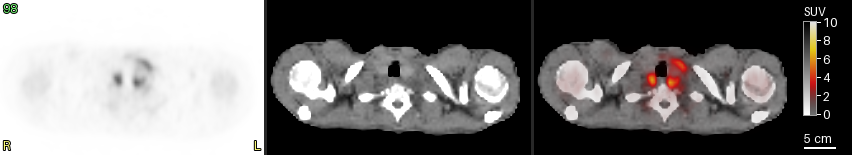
Axial 18F-FDG PET/CT slices; each shows PET in inverted grey, CT and fused PET/CT.
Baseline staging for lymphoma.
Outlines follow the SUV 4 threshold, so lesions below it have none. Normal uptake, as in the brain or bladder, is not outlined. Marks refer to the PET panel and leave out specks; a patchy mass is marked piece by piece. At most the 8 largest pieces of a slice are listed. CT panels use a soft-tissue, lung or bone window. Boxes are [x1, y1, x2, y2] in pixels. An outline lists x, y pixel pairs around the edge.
{"slice": 98, "level": "lower neck and thoracic inlet", "tumour": [{"place": "on the right", "box": [114, 76, 122, 84], "suv_max": 6.3}, {"place": "near the midline", "box": [135, 79, 142, 86], "suv_max": 6.2}, {"place": "on the left", "box": [142, 61, 150, 69], "suv_max": 4.7}]}
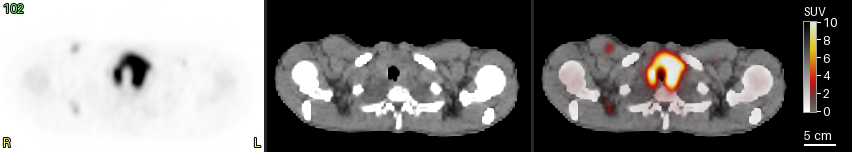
{"slice": 102, "level": "lower neck and thoracic inlet", "tumour": [{"place": "on both sides of the midline", "outline": [125, 53, 112, 71, 114, 83, 117, 86, 122, 85, 122, 75, 128, 69, 132, 72, 132, 86, 141, 89, 147, 73, 152, 67, 146, 58, 136, 53], "suv_max": 13.3}]}
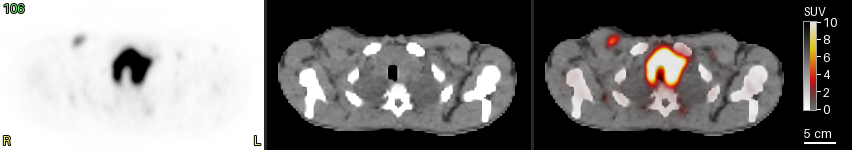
{"slice": 106, "level": "lower neck and thoracic inlet", "tumour": [{"place": "on the right", "box": [76, 38, 81, 43], "suv_max": 5.2}, {"place": "on both sides of the midline", "outline": [130, 46, 112, 61, 112, 78, 115, 84, 121, 84, 124, 70, 126, 69, 129, 72, 129, 80, 135, 86, 142, 86, 152, 66, 152, 59], "suv_max": 16.4}]}
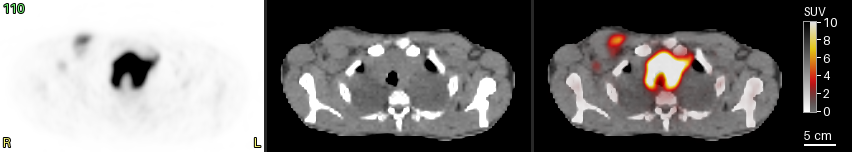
{"slice": 110, "level": "lower neck and thoracic inlet", "tumour": [{"place": "on the right", "box": [76, 35, 89, 46], "suv_max": 6.2}, {"place": "on both sides of the midline", "outline": [125, 51, 114, 59, 112, 64, 112, 86, 121, 89, 124, 78, 128, 76, 129, 85, 133, 89, 141, 89, 147, 81, 147, 75, 155, 68, 157, 56, 143, 58, 134, 51], "suv_max": 16.7}]}
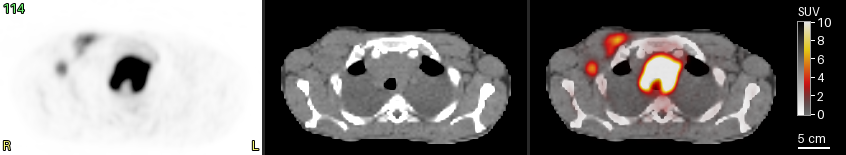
{"slice": 114, "level": "lower neck and thoracic inlet", "tumour": [{"place": "in the axilla, on the right", "box": [59, 64, 66, 74], "suv_max": 5.7}, {"place": "on the right", "box": [79, 36, 94, 46], "suv_max": 6.7}, {"place": "on both sides of the midline", "outline": [128, 53, 114, 65, 112, 75, 109, 77, 109, 88, 112, 91, 122, 91, 124, 84, 128, 84, 133, 94, 139, 94, 148, 83, 148, 75, 153, 65, 142, 56], "suv_max": 17.5}]}
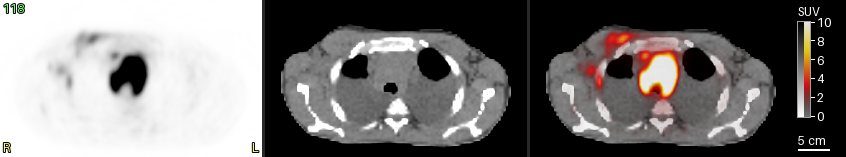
{"slice": 118, "level": "lower neck and thoracic inlet", "tumour": [{"place": "on the right", "box": [69, 79, 71, 86], "suv_max": 4.6}, {"place": "on the right", "box": [86, 35, 99, 43], "suv_max": 6.1}, {"place": "near the midline", "outline": [128, 53, 122, 56, 120, 64, 113, 71, 109, 72, 109, 88, 113, 94, 119, 94, 126, 86, 128, 86, 133, 96, 140, 96, 148, 82, 148, 62, 142, 53], "suv_max": 17.3}, {"place": "on the right", "box": [112, 53, 120, 58], "suv_max": 5.6}]}
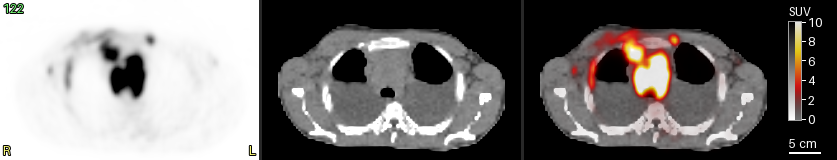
{"slice": 122, "level": "chest", "tumour": [{"place": "on the right", "box": [66, 64, 71, 86], "suv_max": 4.9}, {"place": "in the mediastinum, near the midline", "outline": [99, 36, 102, 40, 99, 50, 102, 58, 112, 65, 109, 72, 109, 86, 112, 88, 112, 94, 118, 97, 124, 91, 127, 91, 133, 99, 139, 99, 145, 91, 147, 78, 145, 59, 142, 54, 136, 51, 121, 58, 119, 55, 122, 52, 119, 46, 112, 44, 111, 38], "suv_max": 16.9}, {"place": "on the left", "box": [147, 36, 155, 45], "suv_max": 7.1}]}
These slices show tumour from the thoracic inlet to the chest, partly in the mediastinum, on both sides; the highest SUV on them is 17.5.
Histology: diffuse large B-cell lymphoma.